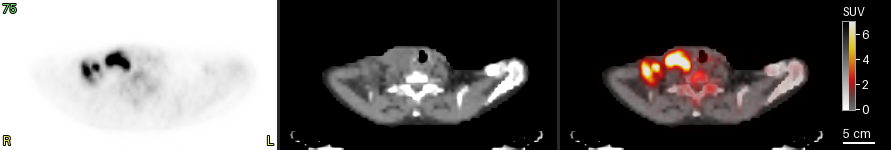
FDG PET/CT cross-sections from the top down: PET, CT and both together.
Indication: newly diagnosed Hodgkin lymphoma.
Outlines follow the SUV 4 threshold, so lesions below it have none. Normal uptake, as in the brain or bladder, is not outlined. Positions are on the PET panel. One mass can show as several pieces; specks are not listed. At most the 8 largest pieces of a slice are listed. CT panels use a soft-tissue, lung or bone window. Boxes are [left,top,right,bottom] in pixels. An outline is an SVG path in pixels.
Slice 75, lower neck and thoracic inlet:
- On the right, outline M82 61V74L91 83L92 74L99 71V66L91 68Z, SUVmax 9.5
- On the right, box [106,51,130,72], SUVmax 11.8
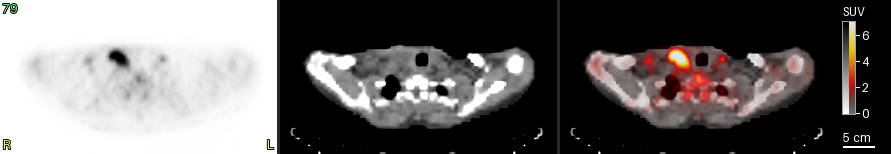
Slice 79, lower neck and thoracic inlet: tumour on the right, box [109,51,130,65], SUVmax 9.3.
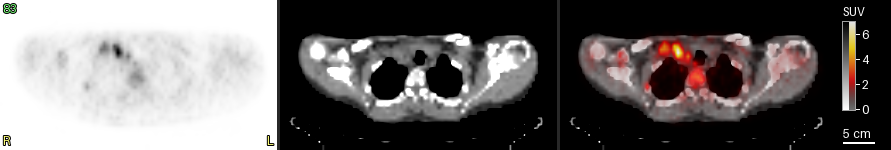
Slice 83, lower neck and thoracic inlet: tumour on the right, box [113,44,123,58], SUVmax 7.6.
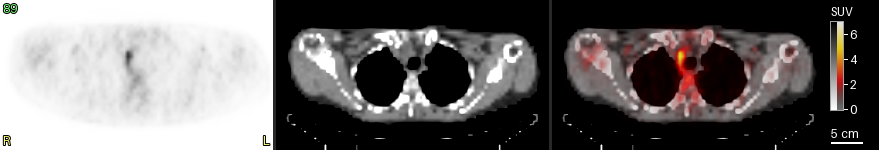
Slice 89, chest: tumour in the mediastinum, on the right, box [126,52,133,65], SUVmax 5.9.
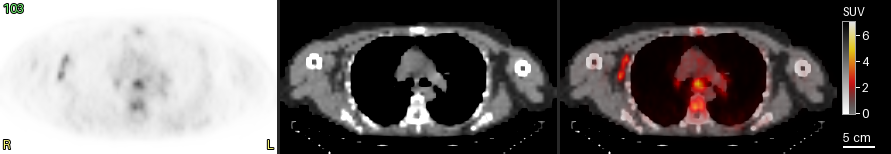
Slice 103, chest: tumour in the mediastinum, near the midline, box [134,82,140,86], SUVmax 4.9.
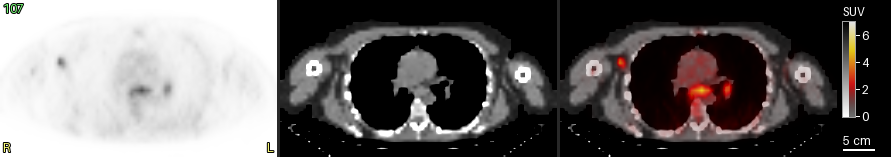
Slice 107, chest: tumour in the mediastinum, near the midline, box [137,89,144,92], SUVmax 5.0.
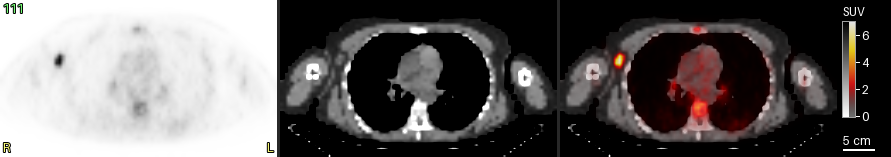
Slice 111, chest: tumour in the axilla, on the right, box [55,55,62,65], SUVmax 7.0.
On these slices: tumour from the thoracic inlet to the chest, partly in the mediastinum, SUVmax 11.8.